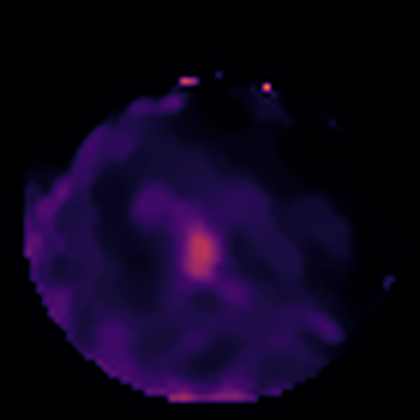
Cardiac SPECT, 99mTc-sestamibi at rest.
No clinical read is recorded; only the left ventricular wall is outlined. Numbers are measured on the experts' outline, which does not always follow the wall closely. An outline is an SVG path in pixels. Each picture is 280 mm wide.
The front of the chest is at the top and the patient's left on the right.
Transaxial slice 1 of 6, from the top down, 12 mm apart.
Wall outline M196 234L207 235L215 249L205 275L192 271V238Z.
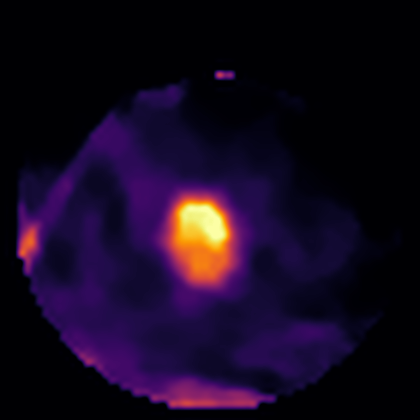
Slice 2.
Wall outline M183 192H206L218 198L233 219V230L239 237L235 247L239 260L218 287L192 285L176 269L162 242L168 230V213Z.
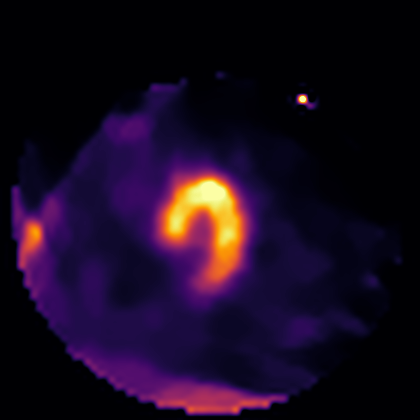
Slice 3.
Wall outline M178 174H224L245 207V254L237 269L218 287H202L198 283V273L204 266L201 246L165 245L156 236V213L168 200V189Z.
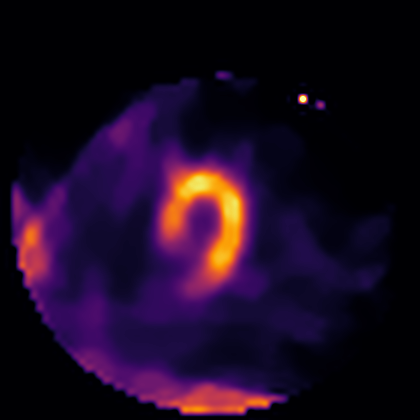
Slice 4.
Wall outline M177 168H224L245 189V248L231 275L218 287L188 286L216 230L215 206L198 205L185 219V236L176 245L163 243L162 231L156 224L168 194V177Z.
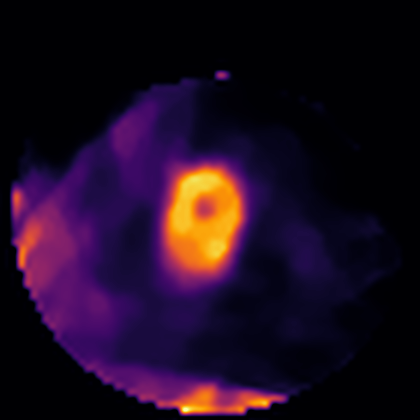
Slice 5.
Wall outline M201 162H218L237 180L245 195V224L221 273L187 279L170 268L162 254V207L168 200V183L175 170L194 168Z.
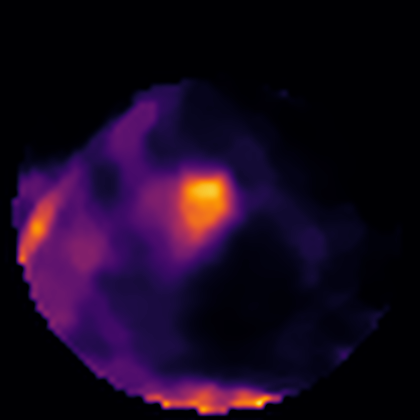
Slice 6.
Wall outline M183 174H223L233 189V212L200 245H183L168 224V189Z.
Outlined in 3D, the left ventricular wall measures 170 mL.